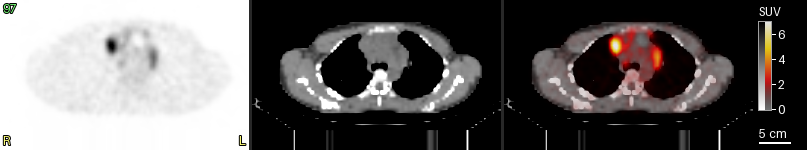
PET/CT with FDG, axial slices, top to bottom.
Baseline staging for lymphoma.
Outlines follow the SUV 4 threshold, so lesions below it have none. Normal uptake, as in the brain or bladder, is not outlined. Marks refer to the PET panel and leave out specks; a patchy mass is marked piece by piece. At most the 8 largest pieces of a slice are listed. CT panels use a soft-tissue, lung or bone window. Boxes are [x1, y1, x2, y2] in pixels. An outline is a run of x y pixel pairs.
Slice 97, chest:
- On the right, box [108, 38, 117, 53], SUVmax 7.4
- In the mediastinum, on the left, box [152, 56, 155, 61], SUVmax 4.3
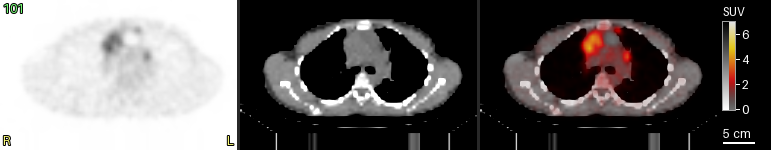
Slice 101, chest: tumour in the mediastinum, on the right, box [108, 44, 111, 50], SUVmax 4.6.
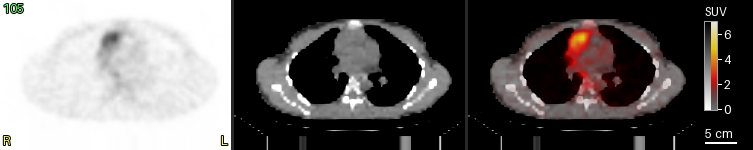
Slice 105, chest: tumour near the midline, box [105, 32, 117, 44], SUVmax 4.9.
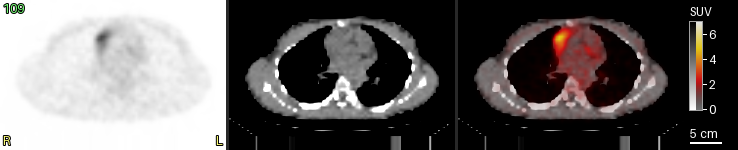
Slice 109, chest: tumour on the right, box [97, 35, 106, 41], SUVmax 5.0.
On these slices: tumour at the level of the chest, in the mediastinum, on both sides, SUVmax 7.4.
Histology: Hodgkin lymphoma.